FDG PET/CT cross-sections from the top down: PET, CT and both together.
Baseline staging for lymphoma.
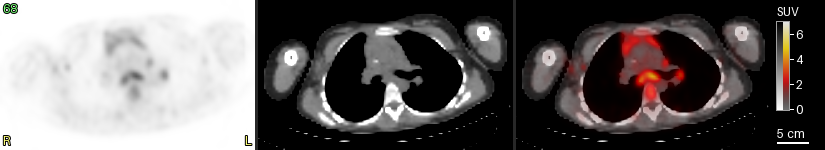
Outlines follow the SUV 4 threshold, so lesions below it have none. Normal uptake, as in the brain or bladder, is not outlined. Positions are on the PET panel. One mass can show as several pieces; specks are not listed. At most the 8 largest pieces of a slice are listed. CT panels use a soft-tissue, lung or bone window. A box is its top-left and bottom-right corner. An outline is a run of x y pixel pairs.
Slice 68, chest: tumour in the mediastinum, near the midline, box (133, 75), (140, 78), SUVmax 4.6.
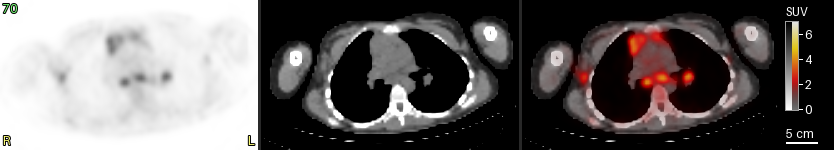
Slice 70, chest: tumour in the mediastinum, near the midline, box (138, 77), (143, 80), SUVmax 4.1.
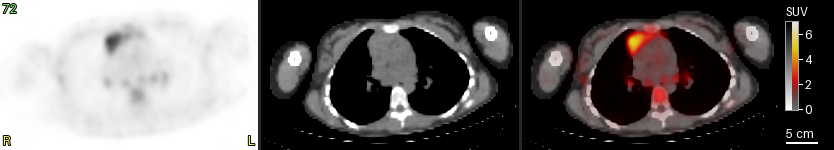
Slice 72, chest: tumour on the right, box (108, 35), (120, 50), SUVmax 5.3.
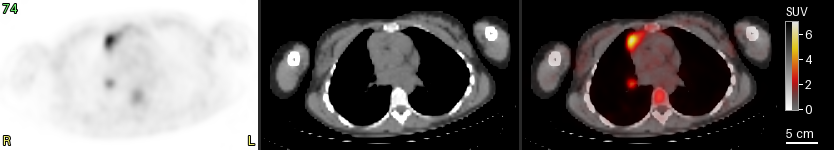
Slice 74, chest: tumour on the right, box (105, 35), (115, 47), SUVmax 6.4.
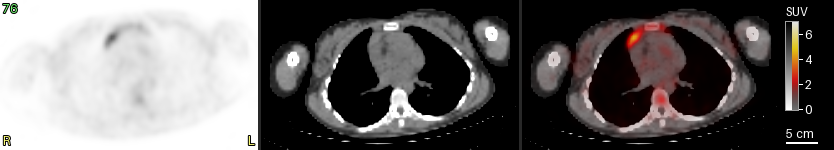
Slice 76, chest: tumour on the right, box (110, 35), (115, 40), SUVmax 4.4.
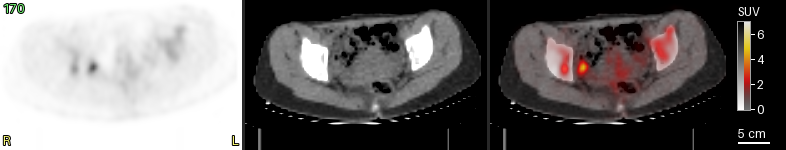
Slice 170, pelvis: tumour on the right, box (90, 65), (95, 70), SUVmax 4.7.
On these slices: tumour from the chest to the pelvis, mostly in the mediastinum, SUVmax 6.4.
Histology: Hodgkin lymphoma.